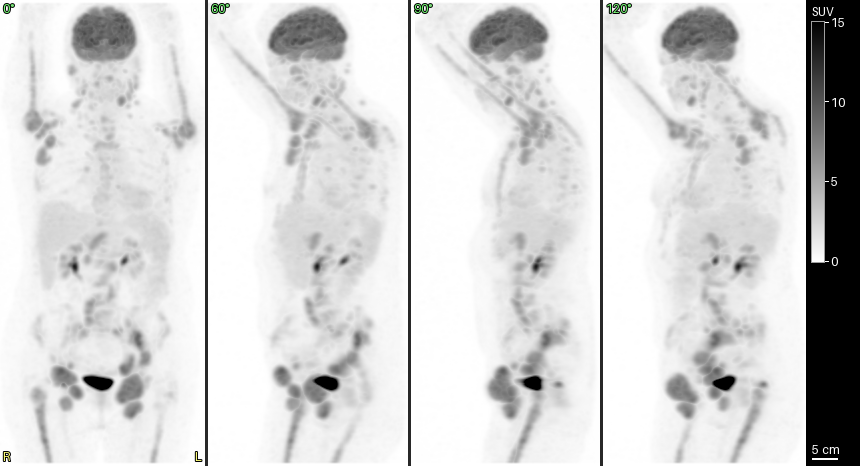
Whole-body FDG PET MIP from 4 directions, grey scale SUV 0 to 15.
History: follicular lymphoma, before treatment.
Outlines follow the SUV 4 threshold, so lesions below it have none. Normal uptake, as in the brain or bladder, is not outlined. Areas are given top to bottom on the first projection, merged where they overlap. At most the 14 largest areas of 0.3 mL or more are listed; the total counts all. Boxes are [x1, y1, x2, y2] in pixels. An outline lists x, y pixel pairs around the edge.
1. Box [69, 67, 75, 75]: at the level of the neck, on the right, 2.2 mL, SUVmax 5.4.
2. Box [117, 95, 125, 107]: at the level of the neck, on the left, 2.8 mL, SUVmax 7.4.
3. Outline [31, 109, 27, 113, 29, 118, 27, 119, 27, 131, 37, 131, 38, 129, 39, 132, 35, 137, 41, 139, 48, 129, 57, 125, 57, 121, 44, 123, 39, 113, 35, 109]: in bone and the axilla, from the thoracic inlet to the chest, on the right, 25 mL, SUVmax 6.7.
4. Outline [187, 117, 179, 127, 179, 130, 173, 133, 173, 139, 177, 147, 183, 147, 183, 143, 177, 138, 178, 137, 191, 139, 195, 135, 195, 125]: in bone and the axilla, from the thoracic inlet to the chest, on the left, 24 mL, SUVmax 6.7.
5. Outline [49, 135, 45, 139, 45, 146, 37, 155, 37, 163, 39, 165, 45, 165, 49, 161, 45, 150, 55, 145, 55, 137]: in the axilla, on the right, 13 mL, SUVmax 6.7.
6. Outline [99, 233, 91, 239, 89, 243, 91, 251, 105, 239, 105, 233]: at the level of the abdomen, near the midline, 8.4 mL, SUVmax 5.8.
7. Box [107, 263, 117, 271]: at the level of the abdomen, on the left, 3.1 mL, SUVmax 5.4.
8. Box [85, 299, 95, 325]: from the abdomen to the pelvis, on the right, 7.4 mL, SUVmax 6.5.
9. Outline [133, 329, 129, 335, 129, 343, 132, 343, 141, 352, 139, 367, 145, 367, 149, 365, 151, 361, 151, 353, 145, 350, 143, 333]: in bone, at the level of the pelvis, on the left, 31 mL, SUVmax 9.4.
10. Outline [129, 355, 129, 358, 124, 363, 119, 365, 119, 373, 125, 376, 125, 378, 117, 391, 117, 401, 127, 404, 123, 415, 127, 419, 133, 419, 138, 413, 141, 413, 143, 409, 143, 405, 135, 400, 143, 395, 145, 385, 137, 373, 134, 375, 131, 374, 135, 367, 135, 357]: in the groin or lower iliac region, on the left, 122 mL, SUVmax 8.6.
11. Outline [57, 365, 53, 367, 53, 372, 51, 373, 55, 385, 60, 385, 63, 389, 68, 387, 69, 395, 73, 399, 81, 399, 83, 391, 81, 387, 75, 384, 77, 383, 77, 375, 72, 373, 67, 367]: in the groin or lower iliac region, on the right, 50 mL, SUVmax 9.4.
12. Box [33, 389, 45, 401]: in bone, at the level of the pelvis, on the right, 4.9 mL, SUVmax 5.6.
13. Box [59, 397, 73, 411]: in the groin or lower iliac region, on the right, 7.9 mL, SUVmax 6.2.
14. Outline [41, 403, 35, 411, 37, 412, 37, 421, 39, 422, 39, 431, 41, 432, 41, 443, 45, 446, 47, 465, 51, 465, 49, 439, 45, 434, 47, 429, 45, 428, 45, 403]: in bone, at the level of the thighs, on the right, 15 mL, SUVmax 7.5.
Total metabolic tumour volume (TMTV) 327 mL; SUVmax 9.4. Disease on both sides of the diaphragm.